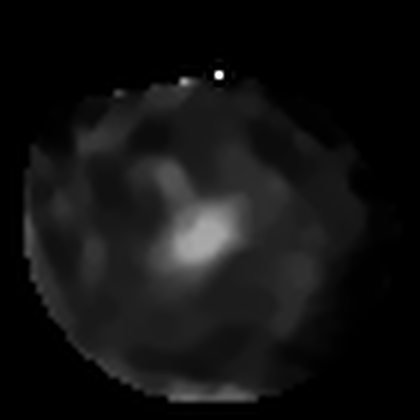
Tc-99m MIBI myocardial perfusion SPECT, CZT camera.
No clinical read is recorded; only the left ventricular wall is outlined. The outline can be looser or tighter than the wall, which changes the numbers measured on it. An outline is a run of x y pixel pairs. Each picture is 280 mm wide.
The front of the chest is at the top and the patient's left on the right.
Transaxial slice 1 of 6, from the top down, 12 mm apart.
Wall outline 211 206 232 212 233 224 239 231 237 239 194 269 183 269 170 262 168 243 174 236 176 222 189 210 206 210.
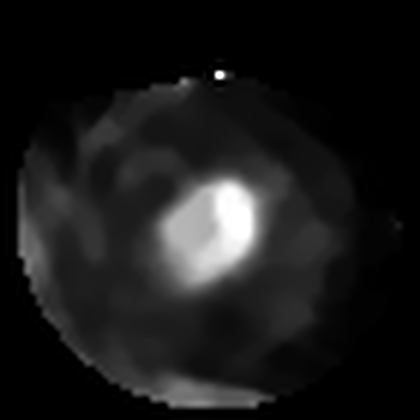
Slice 2.
Wall outline 219 174 230 174 261 192 263 236 255 251 230 275 206 287 178 287 156 260 156 225 170 205.
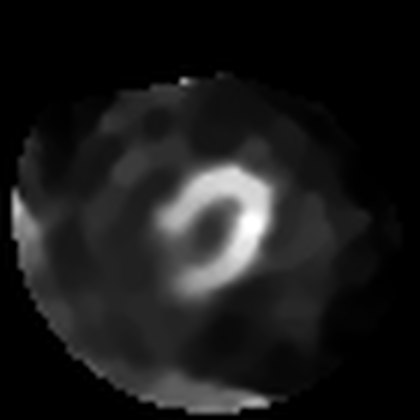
Slice 3.
Wall outline 219 162 236 162 263 176 275 189 271 205 275 218 257 249 257 260 245 273 206 293 178 293 174 289 176 276 189 264 200 264 221 249 228 236 228 214 223 209 207 209 179 237 171 239 156 224 156 213 178 197 188 175.
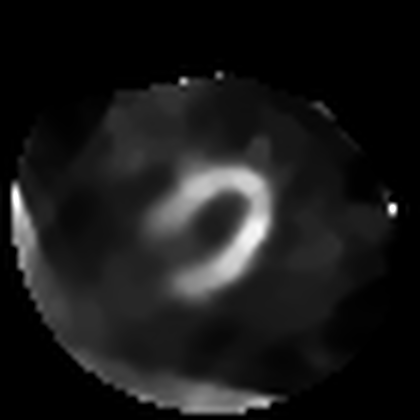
Slice 4.
Wall outline 213 162 242 162 267 180 269 236 257 249 249 269 236 281 212 293 178 293 174 289 176 276 215 256 232 239 246 212 246 201 239 193 219 191 203 207 194 210 182 227 157 231 157 206 178 191 186 176.
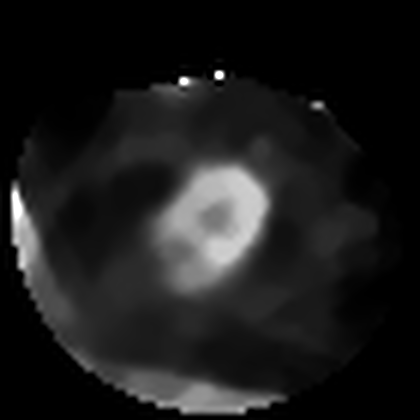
Slice 5.
Wall outline 213 162 236 162 251 170 269 189 269 212 255 245 221 279 183 293 174 284 174 261 156 242 156 219 178 197 182 186.
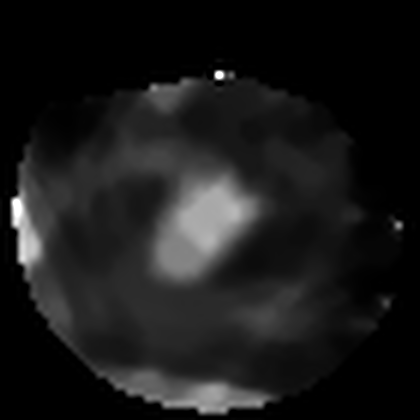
Slice 6.
Wall outline 219 174 227 176 255 204 257 212 197 273 165 275 156 266 156 243 162 236 162 225 169 212 179 207 182 193.
Outlined in 3D, the left ventricular wall measures 235 mL.